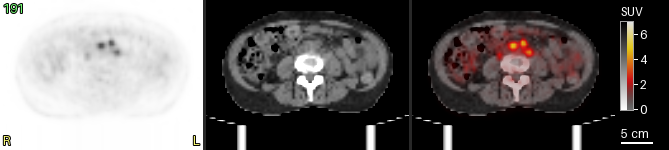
Axial 18F-FDG PET/CT slices; each shows PET in inverted grey, CT and fused PET/CT.
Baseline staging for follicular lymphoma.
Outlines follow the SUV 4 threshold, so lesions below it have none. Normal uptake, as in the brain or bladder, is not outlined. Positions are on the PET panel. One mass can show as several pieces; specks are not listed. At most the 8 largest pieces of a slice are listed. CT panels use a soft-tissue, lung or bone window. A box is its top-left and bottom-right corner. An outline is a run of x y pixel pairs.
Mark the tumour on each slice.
Slice 191, abdomen: tumour near the midline, box (99, 43), (104, 48), SUVmax 4.8.
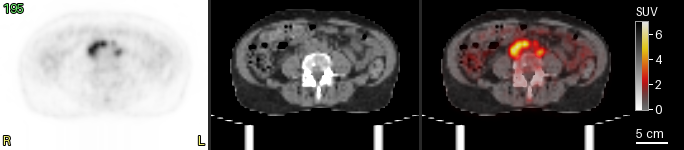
Slice 195, abdomen: tumour on the right, outline 103 41 95 43 89 49 92 56 100 46 107 45 108 45, SUVmax 6.6.
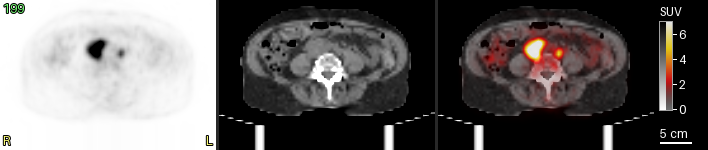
Slice 199, abdomen: tumour on the right, box (86, 41), (107, 61), SUVmax 10.1.
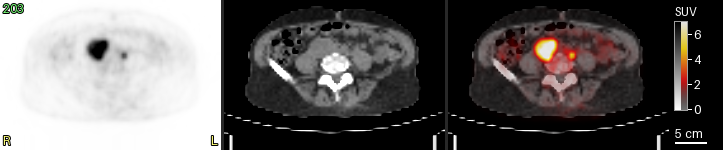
Slice 203, abdomen: tumour on the right, box (89, 41), (109, 61), SUVmax 8.4.
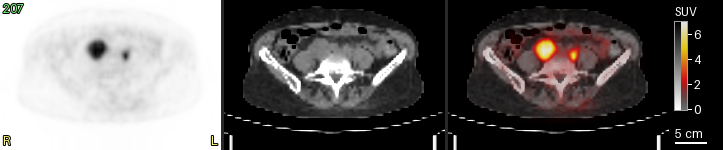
Slice 207, pelvis: tumour on the right, box (89, 41), (107, 58), SUVmax 6.9.
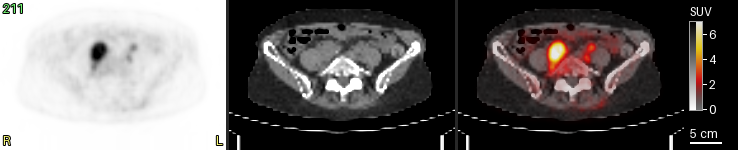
Slice 211, pelvis: tumour on the right, box (91, 43), (107, 63), SUVmax 8.4.
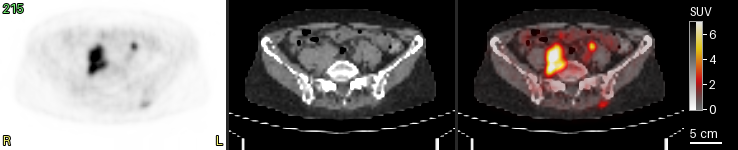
Slice 215, pelvis: tumour on the right, outline 97 45 88 51 90 75 108 65 104 59 104 49, SUVmax 8.5.
These slices show tumour from the abdomen to the pelvis; the highest SUV on them is 10.1.